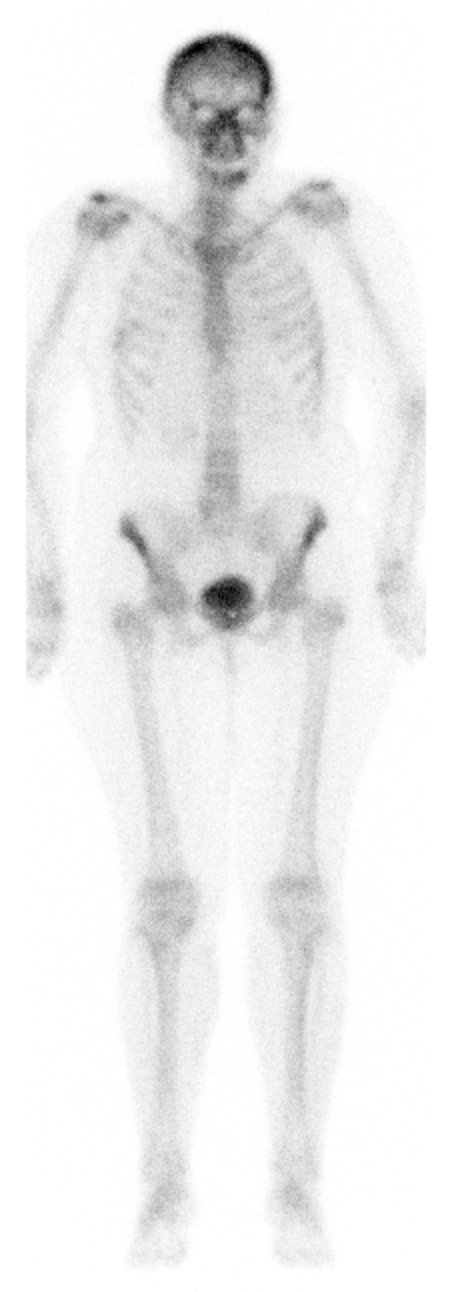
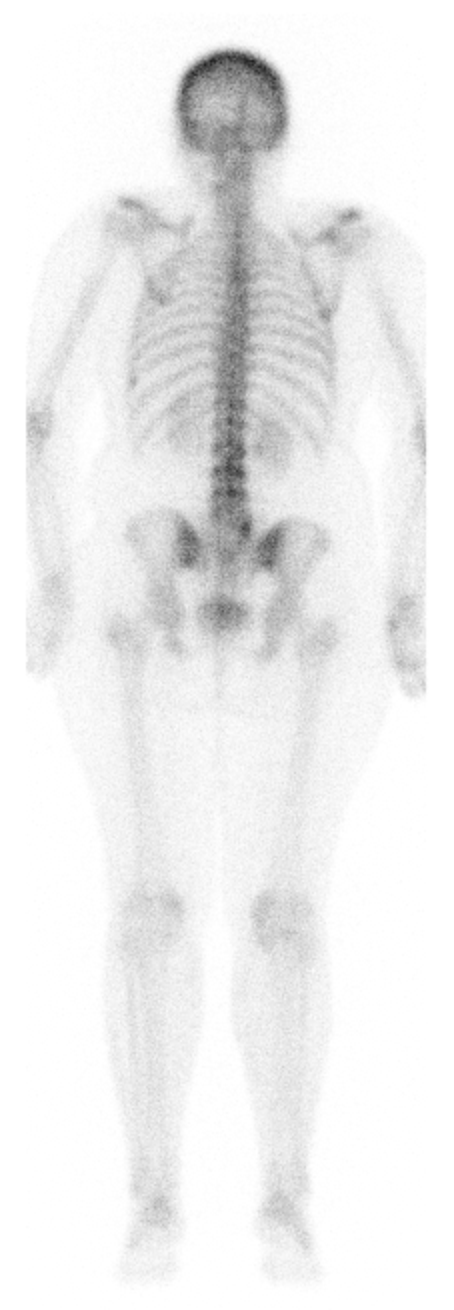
Whole-body bone scintigraphy with Tc-99m MDP.
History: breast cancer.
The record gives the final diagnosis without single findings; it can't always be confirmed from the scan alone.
{"views": ["anterior", "posterior"], "diagnosis": "no bone metastases"}